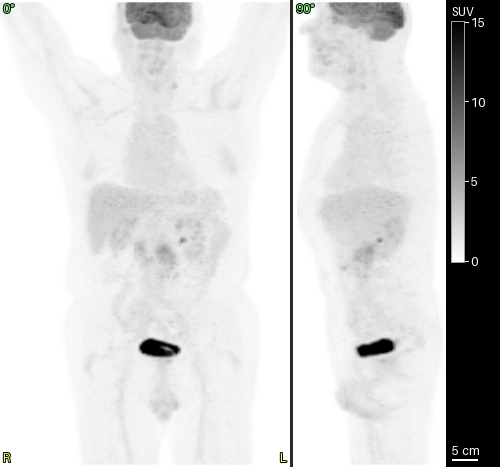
18F-FDG PET projections (MIP), front view first, scale to SUV 15.
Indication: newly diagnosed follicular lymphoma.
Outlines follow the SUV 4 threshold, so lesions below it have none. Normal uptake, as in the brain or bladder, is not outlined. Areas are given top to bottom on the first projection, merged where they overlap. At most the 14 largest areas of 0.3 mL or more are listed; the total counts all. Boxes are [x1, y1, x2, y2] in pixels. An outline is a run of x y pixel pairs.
1. Box [137, 244, 145, 252]: at the level of the abdomen, on the right, 1.0 mL, SUVmax 5.0.
2. Outline 166 244 156 249 161 259 159 262 167 260 164 257 166 256 170 259 170 264 174 264 175 256 170 254 172 251: at the level of the abdomen, on the left, 10 mL, SUVmax 6.0.
TMTV 11 mL, highest SUV 6.0. The outlined tumour is all below the diaphragm. Greatest distance between two areas: 5 cm.